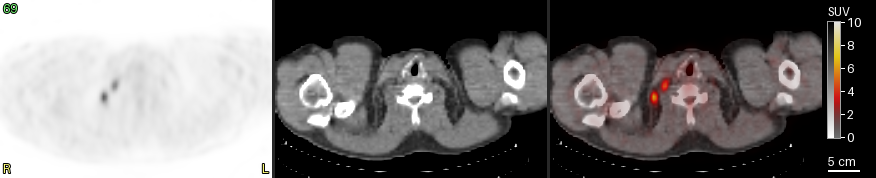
PET/CT with FDG, axial slices, top to bottom.
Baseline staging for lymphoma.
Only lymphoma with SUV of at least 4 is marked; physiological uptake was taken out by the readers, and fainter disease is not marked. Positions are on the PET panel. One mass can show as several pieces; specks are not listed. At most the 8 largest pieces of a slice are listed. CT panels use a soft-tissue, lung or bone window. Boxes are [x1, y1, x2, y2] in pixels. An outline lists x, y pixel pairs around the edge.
{"slice": 69, "level": "neck", "tumour": [{"place": "on the right", "box": [102, 93, 107, 103], "suv_max": 6.3}, {"place": "on the right", "box": [112, 83, 117, 88], "suv_max": 4.5}]}
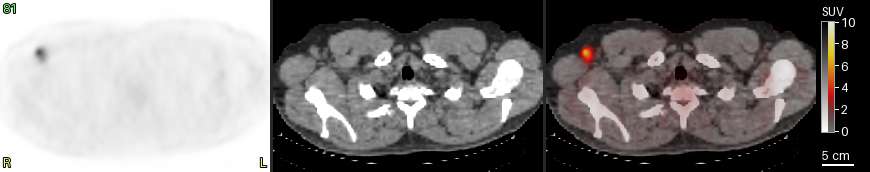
{"slice": 81, "level": "lower neck and thoracic inlet", "tumour": [{"place": "in the axilla, on the right", "box": [35, 50, 45, 60], "suv_max": 6.7}]}
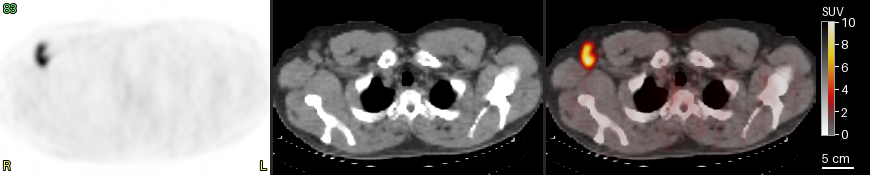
{"slice": 83, "level": "lower neck and thoracic inlet", "tumour": [{"place": "in the axilla, on the right", "box": [35, 43, 50, 68], "suv_max": 10.1}]}
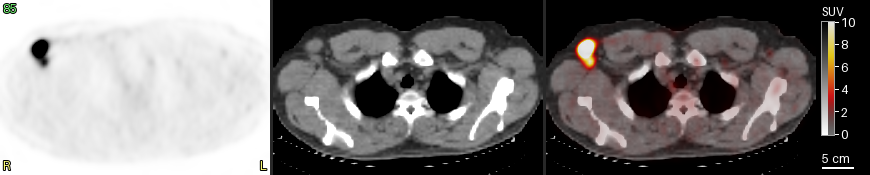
{"slice": 85, "level": "lower neck and thoracic inlet", "tumour": [{"place": "in the axilla, on the right", "outline": [41, 37, 32, 44, 30, 52, 37, 64, 41, 68, 46, 68, 50, 62, 48, 51, 50, 41], "suv_max": 35.1}]}
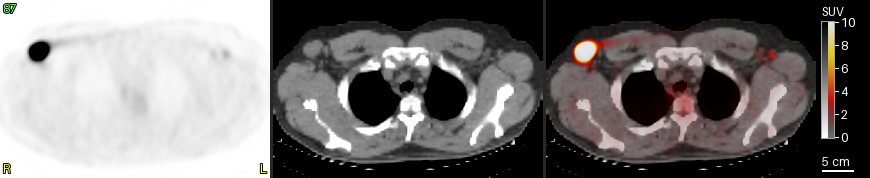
{"slice": 87, "level": "lower neck and thoracic inlet", "tumour": [{"place": "in the axilla, on the right", "outline": [38, 40, 27, 49, 27, 56, 33, 63, 42, 63, 53, 49, 53, 44, 47, 40], "suv_max": 34.5}]}
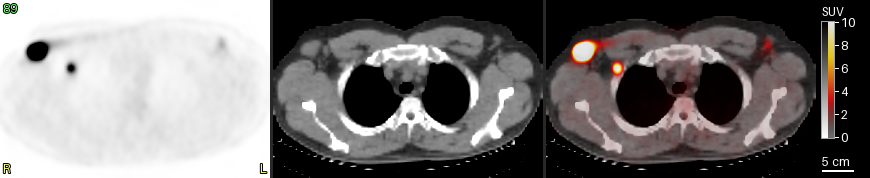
{"slice": 89, "level": "chest", "tumour": [{"place": "in the axilla, on the right", "outline": [38, 40, 35, 43, 30, 43, 25, 51, 31, 63, 42, 63, 53, 46, 44, 40], "suv_max": 36.2}, {"place": "on the right", "box": [67, 63, 77, 75], "suv_max": 13.5}]}
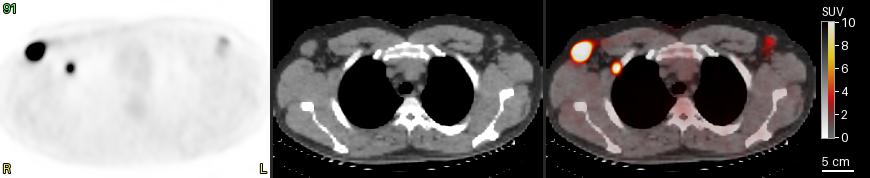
{"slice": 91, "level": "chest", "tumour": [{"place": "in the axilla, on the right", "outline": [38, 40, 25, 48, 25, 57, 31, 63, 42, 60, 48, 49, 47, 43], "suv_max": 35.3}, {"place": "on the right", "box": [65, 63, 75, 75], "suv_max": 15.2}]}
These slices show tumour from the neck to the chest, mostly in the axilla, on the right; the highest SUV on them is 36.2.
Histology: follicular lymphoma.